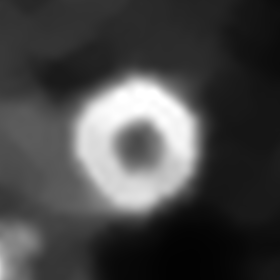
Myocardial perfusion SPECT with Tc-99m sestamibi at rest.
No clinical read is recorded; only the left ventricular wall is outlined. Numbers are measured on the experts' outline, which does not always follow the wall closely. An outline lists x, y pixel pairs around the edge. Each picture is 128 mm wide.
On short-axis slices the anterior wall is at the top and the septum on the left; the apex points right on the vertical and up on the horizontal long axis.
Short axis, apical third.
Wall outline [133, 75, 164, 79, 180, 91, 183, 101, 195, 113, 200, 157, 189, 183, 168, 201, 144, 212, 101, 212, 86, 194, 83, 179, 66, 155, 68, 127, 83, 98]; cavity [132, 132, 142, 133, 152, 143, 147, 155, 139, 160, 125, 154].
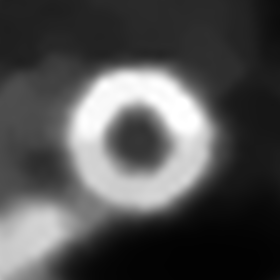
Mid-ventricular short-axis slice.
Wall outline [139, 65, 171, 70, 195, 88, 210, 108, 216, 144, 209, 154, 209, 171, 199, 184, 179, 195, 164, 211, 96, 212, 76, 189, 71, 163, 59, 145, 59, 129, 67, 108, 89, 80, 105, 70]; cavity [133, 114, 147, 116, 161, 130, 165, 153, 152, 167, 131, 167, 111, 147, 113, 132, 125, 116].
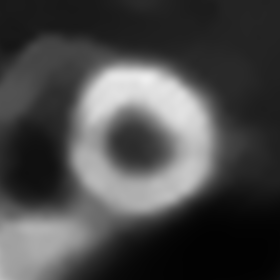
Short axis, basal third.
Wall outline [116, 61, 155, 61, 209, 104, 215, 148, 212, 174, 197, 193, 184, 195, 163, 212, 100, 211, 86, 200, 82, 182, 70, 164, 70, 147, 75, 138, 72, 111, 81, 89, 93, 72]; cavity [129, 115, 142, 115, 155, 124, 171, 148, 161, 166, 148, 168, 141, 175, 116, 166, 109, 155, 108, 129].
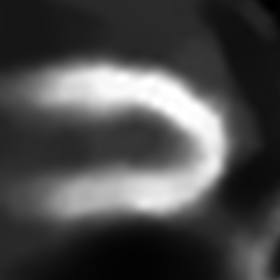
Vertical long-axis slice.
Wall outline [90, 60, 154, 67, 183, 79, 218, 104, 230, 152, 218, 182, 209, 189, 201, 205, 155, 216, 138, 211, 112, 214, 100, 209, 59, 217, 45, 208, 44, 198, 57, 184, 143, 165, 163, 170, 181, 154, 178, 135, 158, 118, 138, 112, 105, 119, 91, 113, 73, 116, 39, 105, 31, 98, 32, 85, 47, 70].
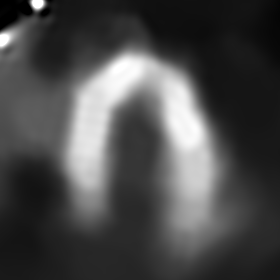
Horizontal long-axis slice.
Wall outline [119, 49, 148, 51, 158, 61, 184, 72, 193, 82, 197, 103, 212, 126, 211, 139, 219, 154, 221, 171, 212, 201, 217, 215, 214, 229, 194, 244, 169, 232, 163, 133, 149, 107, 140, 100, 114, 117, 107, 196, 95, 213, 83, 212, 75, 204, 75, 193, 62, 170, 64, 159, 59, 149, 70, 84].
Volume of the experts' 3D outline of the wall: 225 mL.